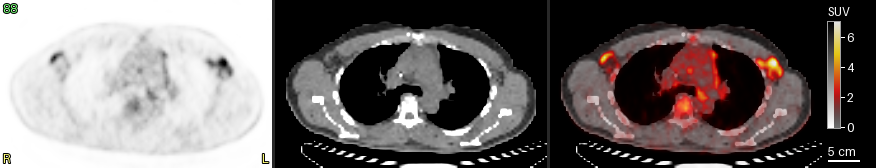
FDG PET/CT cross-sections from the top down: PET, CT and both together.
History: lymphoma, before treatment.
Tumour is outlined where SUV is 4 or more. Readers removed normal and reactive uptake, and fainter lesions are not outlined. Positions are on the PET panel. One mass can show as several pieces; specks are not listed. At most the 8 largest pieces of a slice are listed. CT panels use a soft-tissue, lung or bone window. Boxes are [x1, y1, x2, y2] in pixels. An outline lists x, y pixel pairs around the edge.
{"slice": 88, "level": "chest", "tumour": [{"place": "in the axilla, on the right", "box": [51, 53, 61, 61], "suv_max": 6.7}, {"place": "in the axilla, on the left", "outline": [219, 59, 217, 64, 212, 61, 208, 64, 209, 64, 225, 69, 231, 77, 231, 76, 231, 69, 226, 59], "suv_max": 7.9}]}
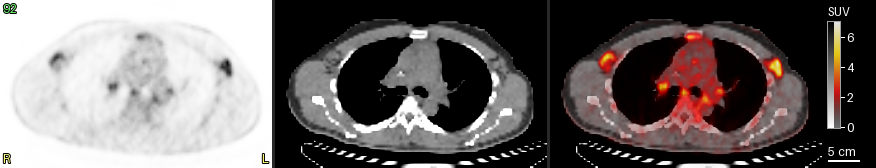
{"slice": 92, "level": "chest", "tumour": [{"place": "in the axilla, on the right", "box": [51, 53, 61, 63], "suv_max": 5.8}, {"place": "in the axilla, on the left", "box": [221, 61, 231, 76], "suv_max": 6.8}]}
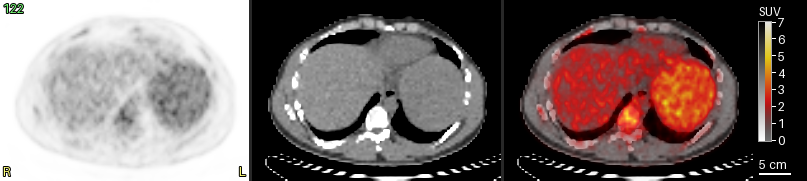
{"slice": 122, "level": "diaphragm", "tumour": [{"place": "on the left", "box": [158, 97, 167, 112], "suv_max": 5.2}, {"place": "in the spleen", "box": [168, 84, 175, 89], "suv_max": 4.3}]}
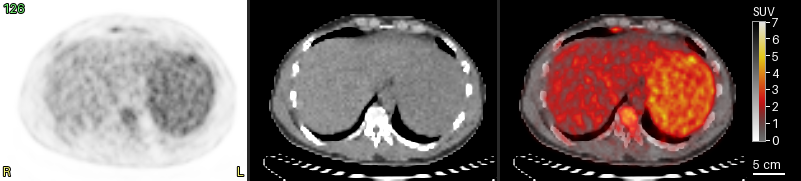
{"slice": 126, "level": "diaphragm", "tumour": [{"place": "on the left", "box": [150, 97, 155, 102], "suv_max": 4.8}, {"place": "on the left", "box": [153, 89, 158, 94], "suv_max": 4.7}, {"place": "on the left", "box": [155, 107, 168, 120], "suv_max": 5.0}, {"place": "on the left", "box": [163, 74, 168, 94], "suv_max": 4.5}]}
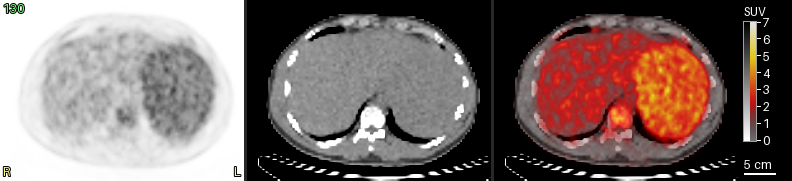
{"slice": 130, "level": "abdomen", "tumour": [{"place": "on the left", "box": [142, 74, 147, 84], "suv_max": 4.7}, {"place": "on the left", "outline": [153, 84, 151, 87, 142, 88, 142, 89, 153, 89, 158, 96, 154, 101, 160, 102, 163, 95, 158, 91, 158, 88, 162, 89, 164, 85], "suv_max": 5.2}, {"place": "on the left", "box": [145, 105, 155, 117], "suv_max": 4.7}, {"place": "on the left", "box": [150, 54, 155, 59], "suv_max": 4.6}, {"place": "on the left", "box": [160, 51, 163, 59], "suv_max": 4.4}, {"place": "on the left", "box": [165, 66, 170, 74], "suv_max": 5.5}, {"place": "in the spleen", "box": [170, 87, 175, 102], "suv_max": 5.6}, {"place": "in the spleen", "box": [173, 76, 178, 84], "suv_max": 4.5}]}
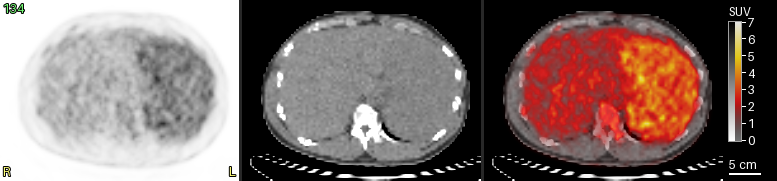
{"slice": 134, "level": "abdomen", "tumour": [{"place": "on the left", "box": [137, 51, 145, 64], "suv_max": 4.8}, {"place": "on the left", "box": [145, 105, 150, 117], "suv_max": 5.1}, {"place": "on the left", "outline": [159, 63, 153, 69, 155, 80, 152, 84, 160, 84, 164, 80, 158, 75], "suv_max": 5.9}, {"place": "on the left", "box": [155, 46, 168, 51], "suv_max": 4.8}, {"place": "on the left", "box": [155, 120, 170, 127], "suv_max": 5.9}, {"place": "in the spleen", "box": [165, 105, 173, 110], "suv_max": 4.7}, {"place": "in the spleen", "box": [168, 79, 173, 87], "suv_max": 4.6}, {"place": "on the left", "box": [183, 61, 191, 71], "suv_max": 4.5}]}
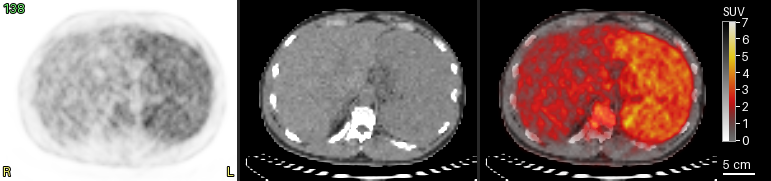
{"slice": 138, "level": "abdomen", "tumour": [{"place": "on the left", "box": [138, 41, 148, 51], "suv_max": 4.5}, {"place": "on the left", "box": [145, 115, 155, 127], "suv_max": 5.4}, {"place": "on the left", "box": [151, 56, 158, 71], "suv_max": 5.0}, {"place": "on the left", "box": [153, 38, 158, 43], "suv_max": 4.6}, {"place": "on the left", "box": [153, 105, 161, 112], "suv_max": 4.4}, {"place": "on the left", "box": [158, 74, 161, 79], "suv_max": 4.3}, {"place": "in the spleen", "box": [166, 79, 171, 84], "suv_max": 4.7}, {"place": "in the spleen", "box": [166, 97, 171, 102], "suv_max": 4.4}]}
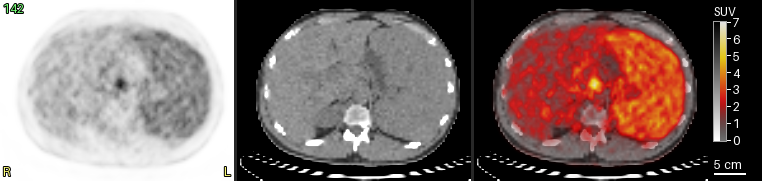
{"slice": 142, "level": "abdomen", "tumour": [{"place": "near the midline", "box": [115, 79, 125, 89], "suv_max": 6.6}, {"place": "on the left", "box": [145, 115, 150, 122], "suv_max": 4.7}, {"place": "on the left", "box": [153, 51, 158, 56], "suv_max": 4.7}, {"place": "on the left", "box": [155, 33, 168, 41], "suv_max": 4.5}, {"place": "on the left", "box": [155, 102, 163, 112], "suv_max": 4.5}]}
On these slices: tumour from the chest to the abdomen, partly in the axilla, on both sides, SUVmax 7.9.
Tissue diagnosis: follicular lymphoma.